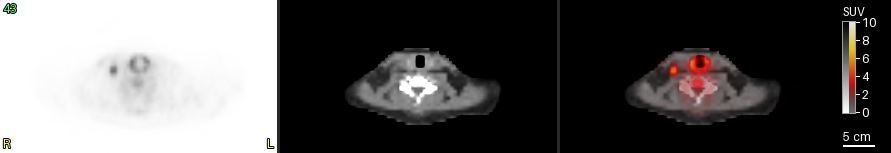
Axial 18F-FDG PET/CT slices; each shows PET in inverted grey, CT and fused PET/CT.
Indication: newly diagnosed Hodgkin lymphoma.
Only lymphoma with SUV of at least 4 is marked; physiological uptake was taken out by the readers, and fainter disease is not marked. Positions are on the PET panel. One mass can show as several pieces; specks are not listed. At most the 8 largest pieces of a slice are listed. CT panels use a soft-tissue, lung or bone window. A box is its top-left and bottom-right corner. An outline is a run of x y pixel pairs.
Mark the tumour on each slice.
Slice 43, neck: tumour on the right, box (110, 67), (117, 73), SUVmax 5.5.
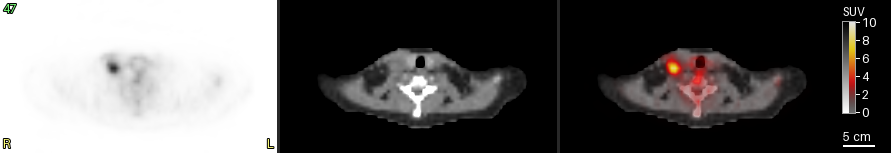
Slice 47, neck: tumour on the right, box (107, 63), (120, 73), SUVmax 8.5.
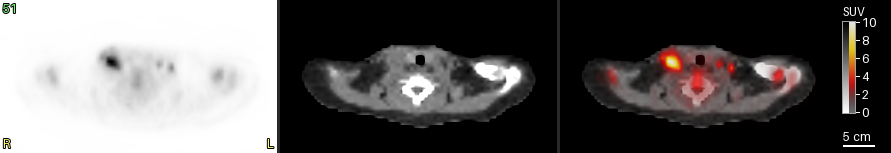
Slice 51, lower neck and thoracic inlet: tumour on the right, outline 111 52 108 57 99 58 99 59 107 62 111 70 119 70 120 61, SUVmax 10.4.
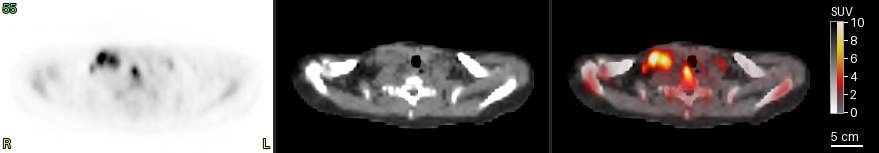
Slice 55, lower neck and thoracic inlet: tumour on the right, outline 101 50 97 54 97 61 90 67 91 73 92 74 94 67 115 70 120 65 120 58 115 53, SUVmax 15.3; near the midline, box (130, 67), (140, 83), SUVmax 11.8.
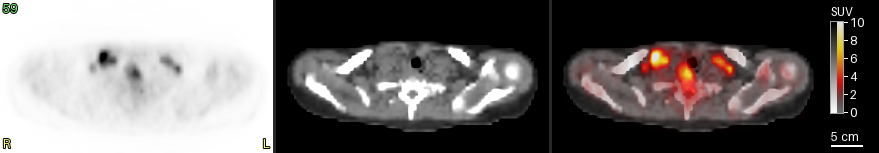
Slice 59, lower neck and thoracic inlet: tumour on the right, box (97, 50), (117, 67), SUVmax 13.3; near the midline, box (127, 63), (143, 83), SUVmax 8.0; on the left, outline 160 57 160 63 180 73 181 72 169 57, SUVmax 7.5.
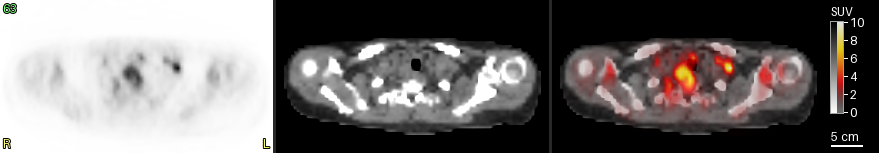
Slice 63, lower neck and thoracic inlet: tumour near the midline, box (123, 63), (143, 90), SUVmax 8.1; on the left, box (163, 60), (180, 73), SUVmax 10.2.
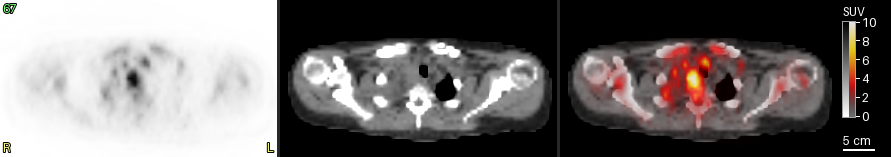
Slice 67, lower neck and thoracic inlet: tumour on the right, box (113, 70), (117, 77), SUVmax 5.1; near the midline, box (127, 70), (140, 90), SUVmax 9.9.
On these slices: tumour from the neck to the thoracic inlet, on both sides, SUVmax 15.3.